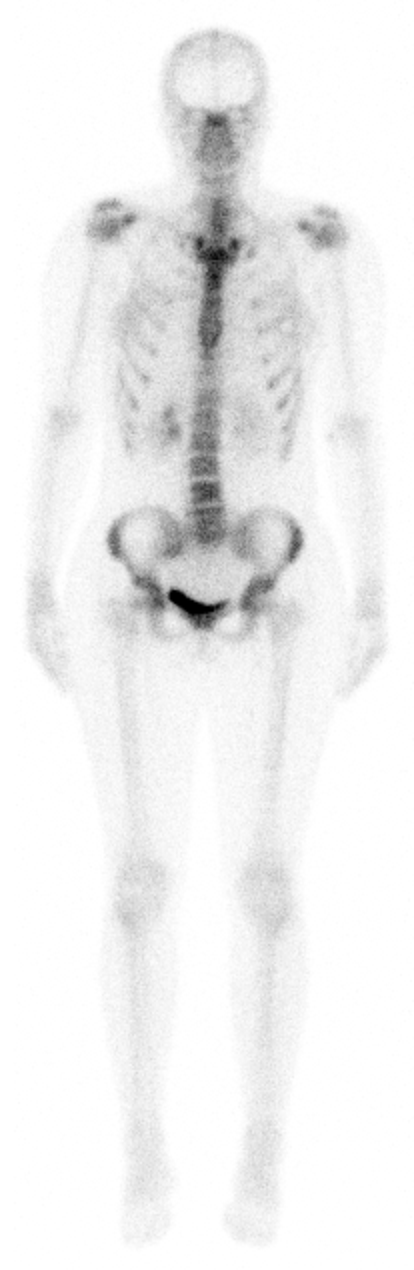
Anterior view.
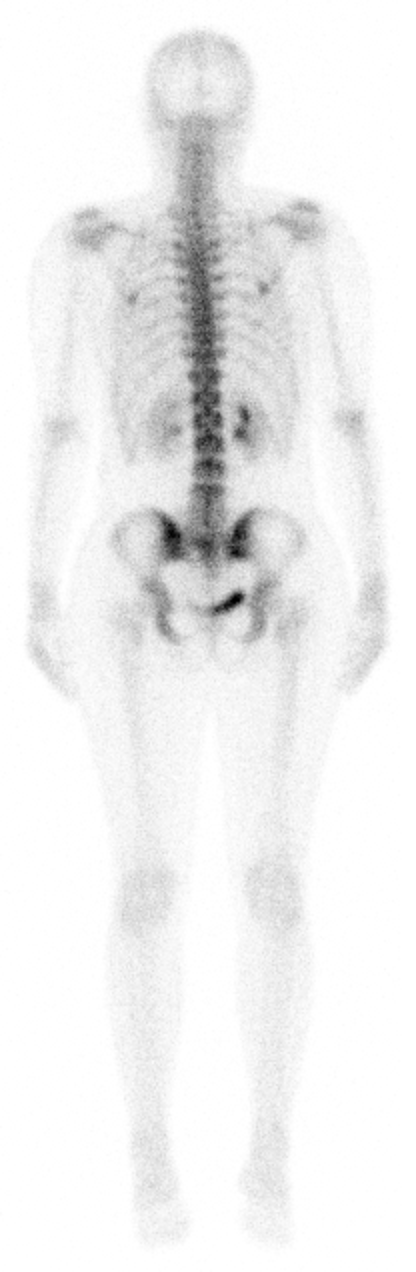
Posterior view.
Planar whole-body bone scan, 99mTc-MDP.
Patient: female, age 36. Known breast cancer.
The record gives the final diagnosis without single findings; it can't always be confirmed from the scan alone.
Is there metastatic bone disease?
No bone metastases.